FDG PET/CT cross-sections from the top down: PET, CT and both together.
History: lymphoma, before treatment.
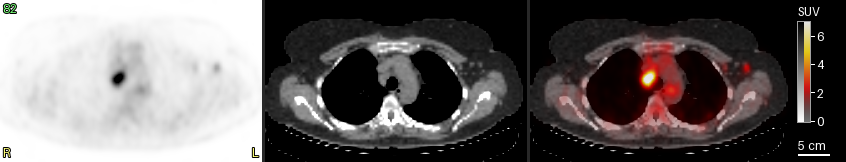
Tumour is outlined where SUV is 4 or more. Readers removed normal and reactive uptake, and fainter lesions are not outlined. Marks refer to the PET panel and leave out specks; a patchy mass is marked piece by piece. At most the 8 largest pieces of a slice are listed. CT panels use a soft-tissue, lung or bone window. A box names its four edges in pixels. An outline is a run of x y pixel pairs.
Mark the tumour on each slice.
Slice 82, chest: tumour in the mediastinum, on the right, box left=112, top=72, right=125, bottom=85, SUVmax 10.2.
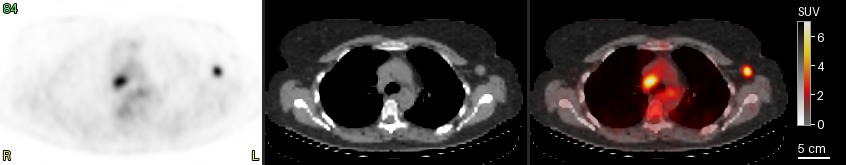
Slice 84, chest: tumour in the mediastinum, on the right, box left=115, top=75, right=127, bottom=88, SUVmax 7.0; in the axilla, on the left, box left=215, top=67, right=222, bottom=75, SUVmax 7.0.
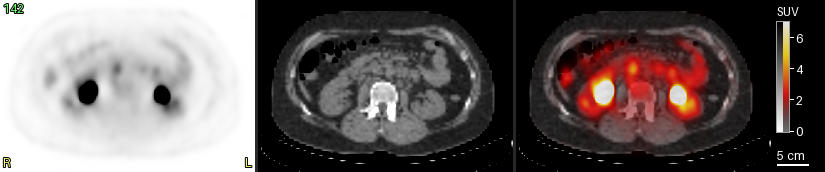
Slice 142, abdomen: tumour on the right, box left=115, top=67, right=120, bottom=72, SUVmax 4.2.
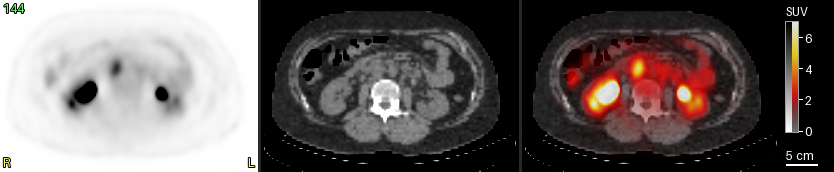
Slice 144, abdomen: tumour on the right, box left=110, top=62, right=120, bottom=75, SUVmax 6.0.
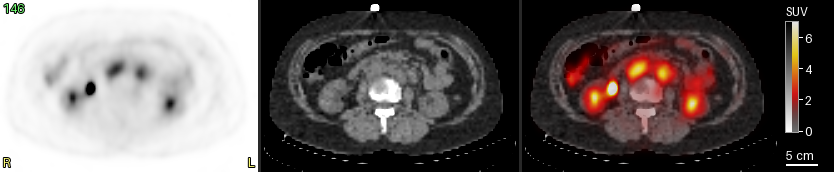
Slice 146, abdomen: tumour on the right, box left=108, top=62, right=123, bottom=77, SUVmax 6.0; on the left, box left=135, top=67, right=145, bottom=80, SUVmax 5.4.
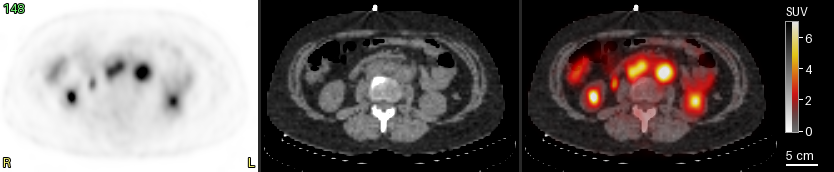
Slice 148, abdomen: tumour on the right, box left=108, top=62, right=125, bottom=77, SUVmax 6.0; on the left, box left=135, top=63, right=150, bottom=82, SUVmax 9.2.
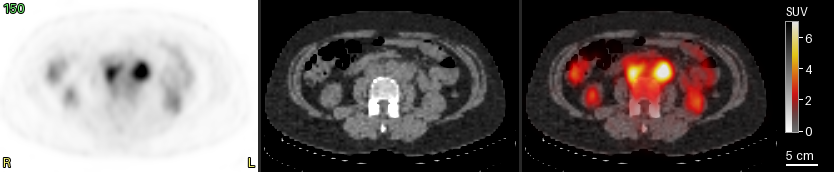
Slice 150, abdomen: tumour on the right, box left=105, top=65, right=120, bottom=82, SUVmax 6.9; on the left, box left=130, top=62, right=150, bottom=82, SUVmax 8.2.
These slices show tumour from the chest to the abdomen, partly in the mediastinum, on both sides; the highest SUV on them is 10.2.
Histology: follicular lymphoma.